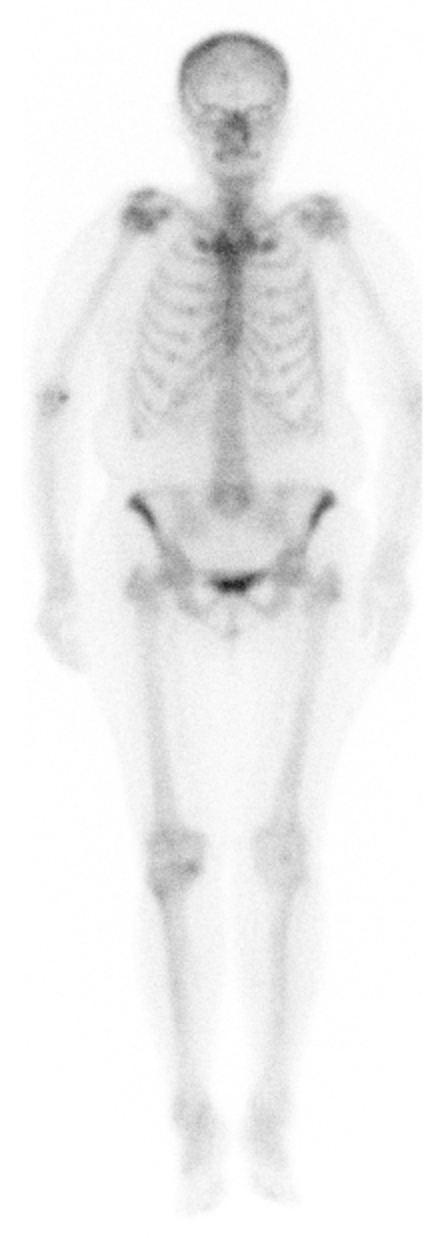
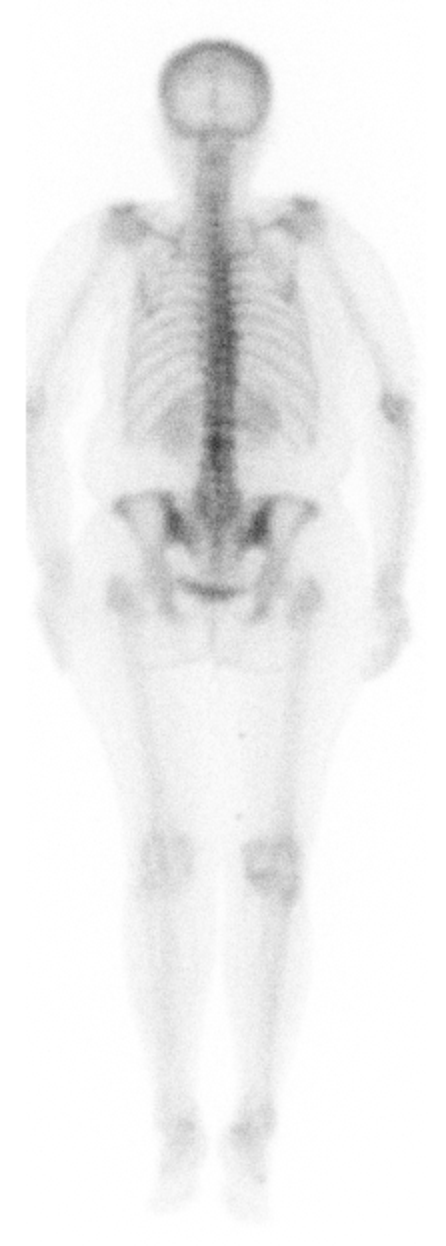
Planar whole-body bone scan, 99mTc-MDP.
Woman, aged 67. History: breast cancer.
Anterior and posterior views.
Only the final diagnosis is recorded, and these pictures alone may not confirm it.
Final read: no bone metastases.